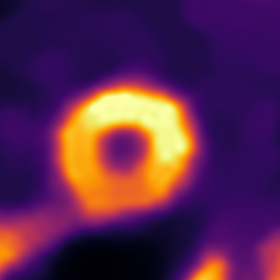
Cardiac SPECT, 99mTc-sestamibi at rest.
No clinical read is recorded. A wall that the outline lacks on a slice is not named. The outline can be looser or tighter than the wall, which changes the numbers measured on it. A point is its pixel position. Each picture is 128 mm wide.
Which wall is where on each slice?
Apical short-axis slice.
Anterior wall at (x: 125, y: 103), lateral wall at (x: 174, y: 147), inferior wall at (x: 125, y: 193) and septum at (x: 76, y: 147).
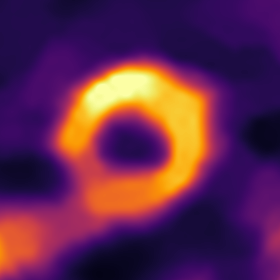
Mid-ventricular short-axis slice.
Anterior wall at (x: 134, y: 84), lateral wall at (x: 190, y: 143), inferior wall at (x: 135, y: 197) and septum at (x: 74, y: 142).
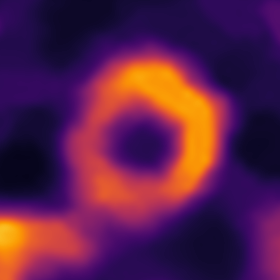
Short axis, basal third.
Anterior wall at (x: 149, y: 78), lateral wall at (x: 202, y: 131), inferior wall at (x: 148, y: 195) and septum at (x: 87, y: 132).
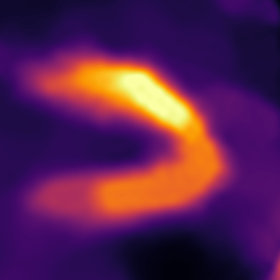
Vertical long-axis slice.
Anterior wall at (x: 135, y: 85), apex at (x: 200, y: 146) and inferior wall at (x: 135, y: 194).
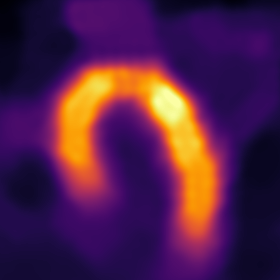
Horizontal long-axis slice.
Apex at (x: 123, y: 81), lateral wall at (x: 192, y: 152) and septum at (x: 75, y: 152).